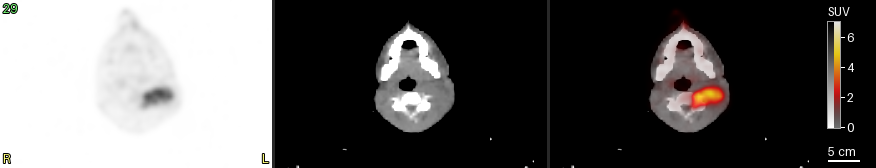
FDG PET/CT cross-sections from the top down: PET, CT and both together.
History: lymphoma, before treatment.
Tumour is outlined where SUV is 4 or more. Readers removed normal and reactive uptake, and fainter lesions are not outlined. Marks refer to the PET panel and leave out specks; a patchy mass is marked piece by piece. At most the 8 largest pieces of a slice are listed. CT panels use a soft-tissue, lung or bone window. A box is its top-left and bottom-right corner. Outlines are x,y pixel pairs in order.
Slice 29, neck: tumour on the left, box (145, 90), (170, 100), SUVmax 5.0.
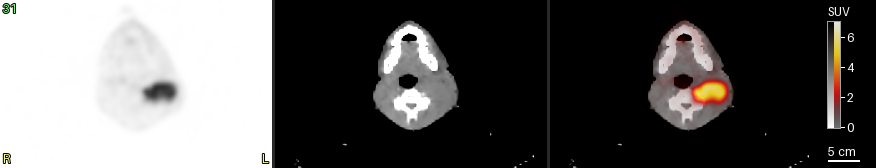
Slice 31, neck: tumour on the left, outline [158,83,145,91,148,98,156,100,171,98,175,94,175,89,169,83], SUVmax 5.9.
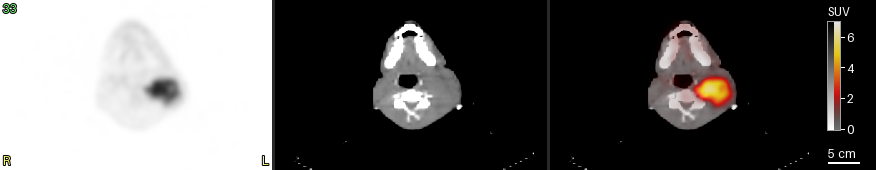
Slice 33, neck: tumour on the left, outline [158,80,150,88,150,92,156,98,172,100,177,95,177,90,170,88,175,83,169,80], SUVmax 6.0.
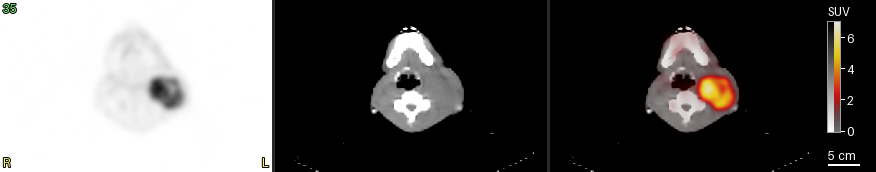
Slice 35, neck: tumour on the left, outline [153,80,150,92,153,97,165,104,165,107,174,107,180,101,179,92,172,95,162,80], SUVmax 6.4.
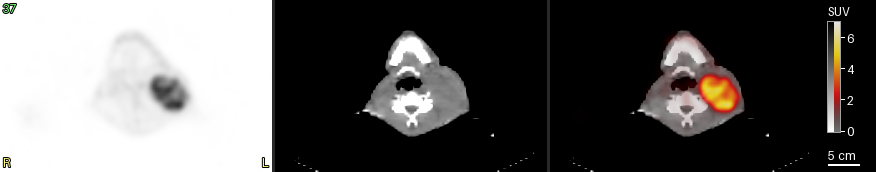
Slice 37, neck: tumour on the left, outline [155,80,152,83,152,91,157,99,165,104,165,107,179,110,182,107,182,98,174,100,170,96,175,91,175,83,164,87,159,80], SUVmax 5.7.
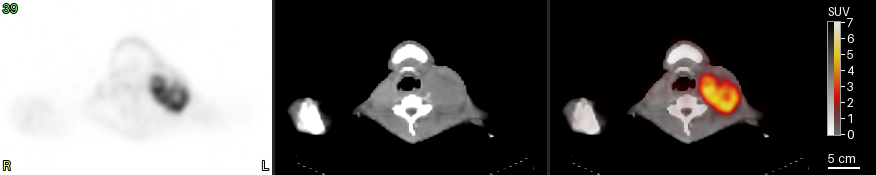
Slice 39, neck: tumour on the left, outline [161,83,152,88,155,97,170,110,182,110,187,102,187,95,182,93,178,100,174,100,172,94,176,91,175,91,166,90], SUVmax 5.8.
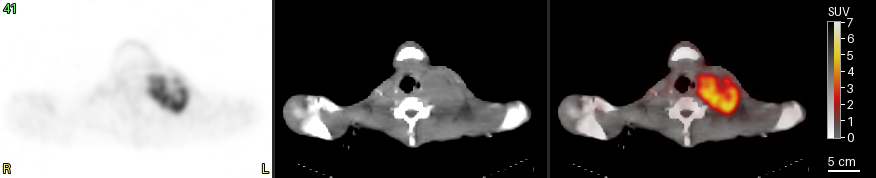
Slice 41, neck: tumour on the left, outline [161,85,158,88,153,88,152,94,162,105,168,105,172,110,182,110,187,100,185,91,180,91,182,99,178,103,176,100,171,100,169,95,165,94,165,86], SUVmax 5.4.
These slices show tumour at the level of the neck, on the left; the highest SUV on them is 6.4.
Tissue diagnosis: Hodgkin lymphoma.